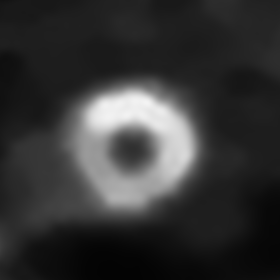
Tc-99m MIBI myocardial perfusion SPECT at rest, CZT camera.
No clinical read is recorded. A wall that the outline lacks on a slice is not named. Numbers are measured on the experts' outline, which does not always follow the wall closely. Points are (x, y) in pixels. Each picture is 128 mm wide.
Short axis, apical third.
Anterior wall at (131, 104), lateral wall at (179, 150), inferior wall at (130, 194) and septum at (86, 150).
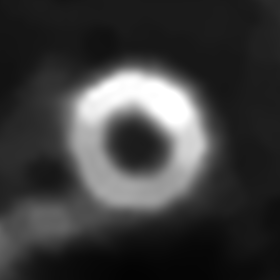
Mid-ventricular short-axis slice.
Anterior wall at (141, 88), lateral wall at (191, 139), inferior wall at (141, 194) and septum at (85, 138).
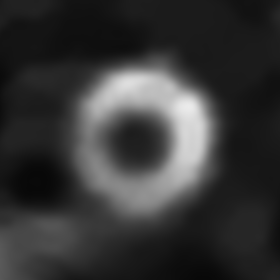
Basal short-axis slice.
Anterior wall at (146, 85), lateral wall at (194, 136), inferior wall at (146, 195) and septum at (89, 136).
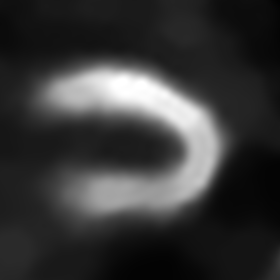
Vertical long-axis slice.
Anterior wall at (132, 88), apex at (202, 138) and inferior wall at (132, 194).
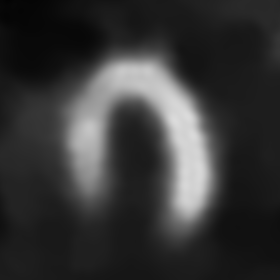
Horizontal long axis.
Apex at (139, 76), lateral wall at (190, 143) and septum at (85, 142).